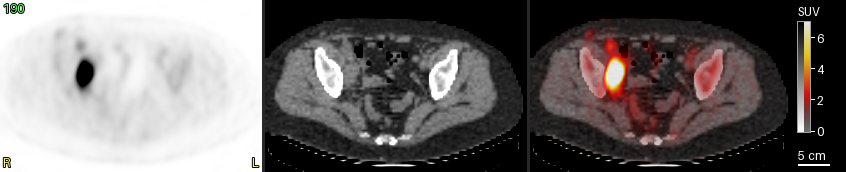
FDG PET/CT cross-sections from the top down: PET, CT and both together.
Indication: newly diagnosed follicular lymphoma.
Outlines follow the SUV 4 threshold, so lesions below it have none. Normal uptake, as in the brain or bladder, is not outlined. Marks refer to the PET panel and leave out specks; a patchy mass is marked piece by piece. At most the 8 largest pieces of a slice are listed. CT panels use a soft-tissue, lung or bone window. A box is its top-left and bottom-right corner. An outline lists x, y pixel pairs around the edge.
Slice 190, pelvis: tumour on the right, outline [80, 60, 75, 73, 75, 82, 81, 90, 86, 90, 95, 77, 95, 66, 89, 60], SUVmax 18.2.
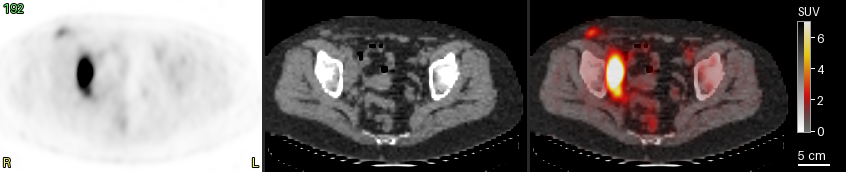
Slice 192, pelvis: tumour on the right, outline [83, 55, 77, 63, 77, 86, 89, 97, 92, 92, 90, 84, 95, 77, 95, 68, 90, 56], SUVmax 19.6.
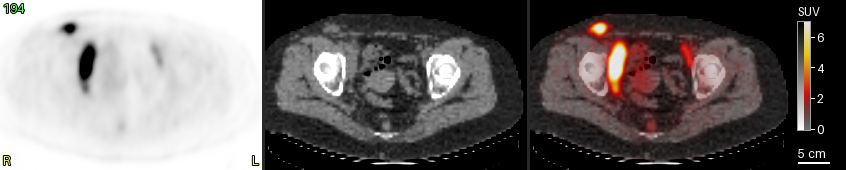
Slice 194, pelvis: tumour on the right, box (62, 22), (77, 35), SUVmax 10.6; on the right, outline [89, 42, 80, 55, 80, 82, 86, 91, 86, 90, 97, 55, 95, 46], SUVmax 16.7.
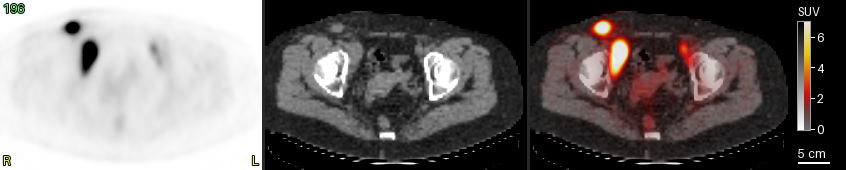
Slice 196, pelvis: tumour on the right, box (65, 20), (80, 35), SUVmax 16.7; on the right, outline [85, 40, 82, 43, 83, 76, 90, 72, 92, 64, 97, 60, 97, 43, 94, 40], SUVmax 14.5.
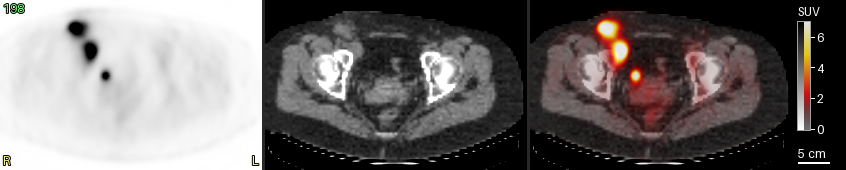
Slice 198, pelvis: tumour in the groin or lower iliac region, on the right, box (67, 20), (87, 38), SUVmax 12.4; in the groin or lower iliac region, on the right, box (82, 40), (97, 63), SUVmax 11.7.
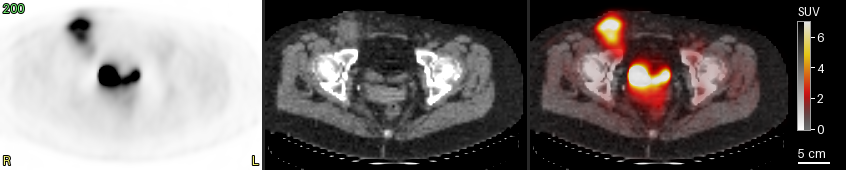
Slice 200, pelvis: tumour in the groin or lower iliac region, on the right, outline [79, 17, 73, 20, 67, 29, 77, 42, 86, 43, 90, 21], SUVmax 9.7.
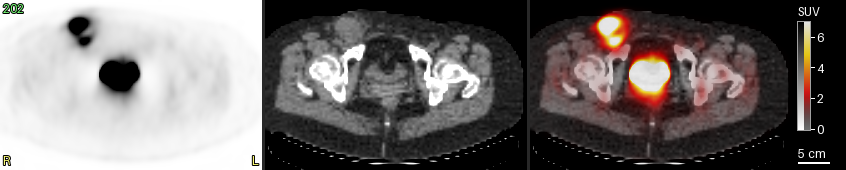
Slice 202, pelvis: tumour in the groin or lower iliac region, on the right, outline [74, 17, 67, 24, 67, 29, 77, 44, 81, 48, 86, 48, 92, 42, 92, 35, 86, 35, 85, 31, 92, 25, 92, 20, 89, 17], SUVmax 16.3.
These slices show tumour at the level of the pelvis, partly in the groin or lower iliac region, on the right; the highest SUV on them is 19.6.